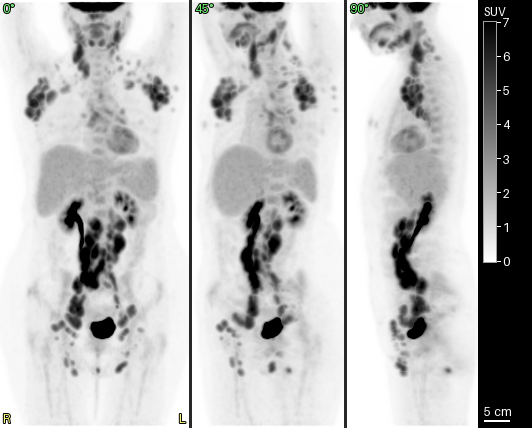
Whole-body FDG PET MIP from 3 directions, grey scale SUV 0 to 7.
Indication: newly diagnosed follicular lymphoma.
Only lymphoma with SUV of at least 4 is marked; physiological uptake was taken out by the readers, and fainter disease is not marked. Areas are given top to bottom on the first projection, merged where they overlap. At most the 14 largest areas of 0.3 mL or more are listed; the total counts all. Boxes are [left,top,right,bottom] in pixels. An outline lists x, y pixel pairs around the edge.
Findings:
At the level of the neck, on the left: 3.0 mL, SUVmax 5.9, box [114,30,121,43].
From the neck to the thoracic inlet, on the right: 8.5 mL, SUVmax 6.4, outline [78, 42, 77, 50, 74, 53, 74, 63, 80, 64, 78, 69, 81, 69, 84, 72, 85, 76, 88, 76, 89, 74, 88, 65, 87, 64, 84, 66, 83, 64, 84, 62, 81, 60, 84, 50, 82, 48, 81, 43].
In the axilla, on the left: 19 mL, SUVmax 6.7, outline [156, 78, 155, 83, 153, 85, 150, 84, 148, 86, 144, 86, 144, 89, 148, 90, 149, 96, 154, 104, 154, 109, 158, 110, 159, 102, 161, 102, 162, 104, 167, 104, 168, 100, 166, 96, 168, 92, 168, 91, 165, 94, 162, 94, 159, 91, 160, 81].
In the axilla, on the right: 15 mL, SUVmax 6.5, outline [44, 86, 39, 94, 35, 95, 34, 94, 37, 88, 35, 87, 28, 97, 29, 106, 28, 109, 26, 110, 26, 115, 30, 118, 33, 117, 35, 120, 40, 117, 41, 110, 38, 109, 36, 110, 36, 115, 35, 116, 34, 110, 37, 109, 41, 104, 41, 102, 45, 99, 43, 91, 47, 89, 47, 86].
At the level of the chest, on the right: 1.0 mL, SUVmax 5.1, box [47,92,54,100].
From the abdomen to the pelvis, on both sides of the midline: 137 mL, SUVmax 9.7, outline [94, 218, 89, 222, 91, 230, 87, 231, 84, 236, 85, 245, 82, 246, 78, 253, 78, 259, 81, 263, 81, 273, 73, 282, 73, 288, 77, 294, 71, 299, 69, 311, 71, 314, 67, 315, 69, 323, 76, 329, 81, 326, 80, 319, 84, 314, 82, 305, 85, 297, 80, 300, 77, 296, 82, 292, 82, 288, 85, 285, 91, 290, 99, 288, 99, 276, 106, 272, 106, 262, 115, 262, 125, 247, 125, 240, 121, 233, 115, 234, 113, 230, 108, 230, 107, 238, 114, 242, 114, 245, 111, 246, 107, 244, 106, 249, 101, 249, 99, 243, 96, 241, 102, 234, 103, 226, 100, 220].
At the level of the abdomen, on the left: 5.1 mL, SUVmax 6.3, box [113,220,126,231].
At the level of the pelvis, on the left: 1.4 mL, SUVmax 5.1, box [128,306,134,316].
At the level of the pelvis, on the left: 1.9 mL, SUVmax 5.3, box [119,316,128,326].
In the groin or lower iliac region, on the right: 0.4 mL, SUVmax 4.9, box [59,321,65,327].
In the groin or lower iliac region, on the right: 0.3 mL, SUVmax 4.7, box [52,326,58,331].
In the groin or lower iliac region, on the left: 0.3 mL, SUVmax 4.8, box [122,329,128,336].
In the groin or lower iliac region, on the left: 1.3 mL, SUVmax 5.5, box [117,364,126,372].
Impression: Total metabolic tumour volume: 195 mL. SUVmax 9.7. Single readers measured 194 mL to 246 mL. Uptake in the kidneys and ureter next to the tumour had to be edited out by hand. Tumour above and below the diaphragm.